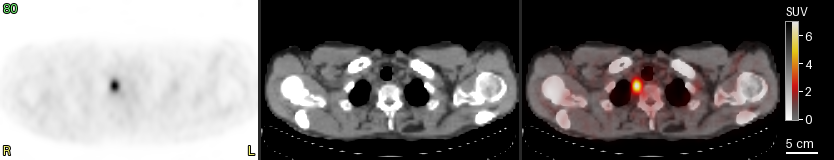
Axial 18F-FDG PET/CT slices; each shows PET in inverted grey, CT and fused PET/CT.
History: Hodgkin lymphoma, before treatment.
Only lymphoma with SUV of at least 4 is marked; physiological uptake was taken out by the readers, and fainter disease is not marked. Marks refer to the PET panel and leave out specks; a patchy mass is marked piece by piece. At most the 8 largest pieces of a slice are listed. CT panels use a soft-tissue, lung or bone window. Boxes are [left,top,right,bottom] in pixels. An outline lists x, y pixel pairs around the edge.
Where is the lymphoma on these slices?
Slice 80, lower neck and thoracic inlet: tumour on the right, box [110,80,118,90], SUVmax 7.5.
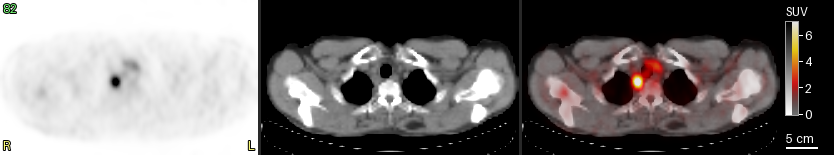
Slice 82, lower neck and thoracic inlet: tumour on the right, box [110,75,120,88], SUVmax 10.2.
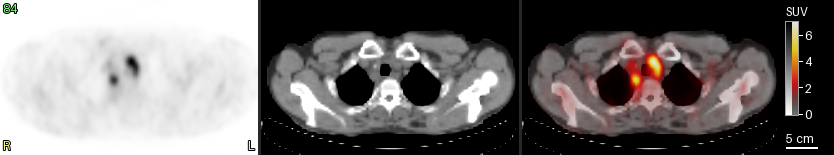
Slice 84, lower neck and thoracic inlet: tumour on the right, box [110,75,118,85], SUVmax 5.9; near the midline, box [128,57,138,75], SUVmax 7.3.
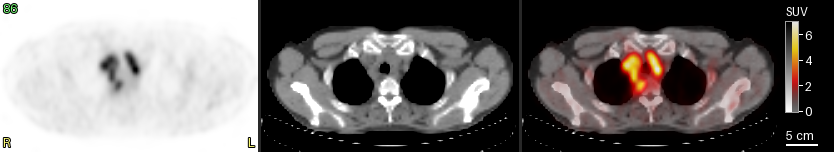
Slice 86, chest: tumour in the mediastinum, on the right, outline [112, 55, 100, 63, 100, 67, 110, 74, 110, 81, 115, 83, 115, 89, 119, 90, 120, 83, 115, 81, 115, 67, 118, 61], SUVmax 6.4; in the mediastinum, near the midline, outline [128, 53, 126, 56, 128, 64, 133, 74, 137, 75, 140, 68, 135, 58], SUVmax 7.1.
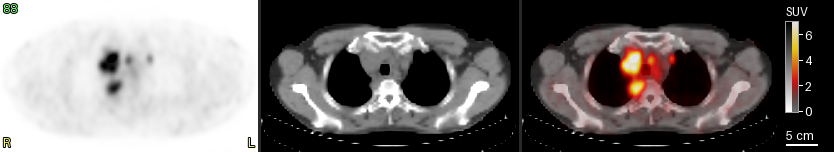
Slice 88, chest: tumour in the mediastinum, on the right, box [100,52,118,75], SUVmax 8.4; in the mediastinum, on the right, box [108,82,120,95], SUVmax 6.8.
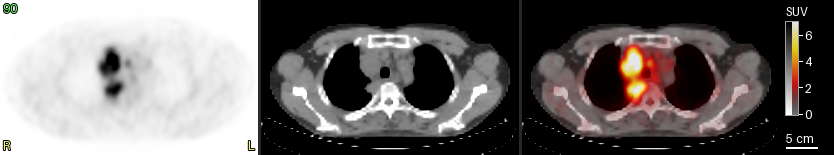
Slice 90, chest: tumour in the mediastinum, on the right, outline [110, 48, 105, 53, 105, 59, 100, 63, 100, 72, 106, 78, 113, 77, 120, 70, 120, 55], SUVmax 10.0; in the mediastinum, on the right, box [105,80,123,98], SUVmax 7.4.
On these slices: tumour from the thoracic inlet to the chest, mostly in the mediastinum, SUVmax 10.2.